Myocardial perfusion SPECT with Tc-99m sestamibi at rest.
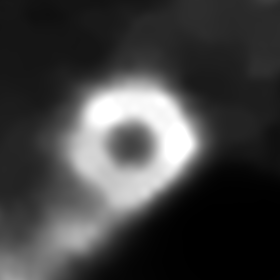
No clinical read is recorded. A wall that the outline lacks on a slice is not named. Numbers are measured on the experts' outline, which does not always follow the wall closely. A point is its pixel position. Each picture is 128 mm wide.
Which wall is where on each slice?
Apical short-axis slice.
Anterior wall at (x: 127, y: 99), lateral wall at (x: 179, y: 143), inferior wall at (x: 126, y: 192) and septum at (x: 81, y: 143).
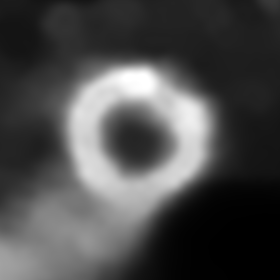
Mid-ventricular short-axis slice.
Anterior wall at (x: 136, y: 83), lateral wall at (x: 192, y: 146), inferior wall at (x: 136, y: 203) and septum at (x: 83, y: 146).
Mean counts as a share of the ventricle's peak: anterior wall 65%, lateral wall 61%, inferior wall 59% and septum 61%.
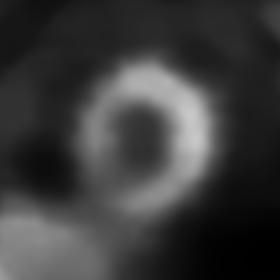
Short axis, basal third.
Anterior wall at (x: 148, y: 81), lateral wall at (x: 195, y: 143), inferior wall at (x: 148, y: 199) and septum at (x: 90, y: 143).
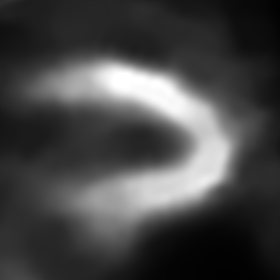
Vertical long-axis slice.
Anterior wall at (x: 133, y: 83), apex at (x: 213, y: 140) and inferior wall at (x: 133, y: 200).
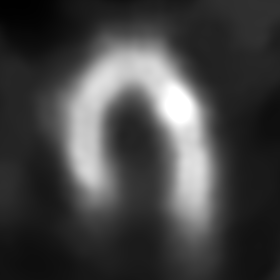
Horizontal long-axis slice.
Apex at (x: 135, y: 65), lateral wall at (x: 191, y: 145) and septum at (x: 81, y: 145).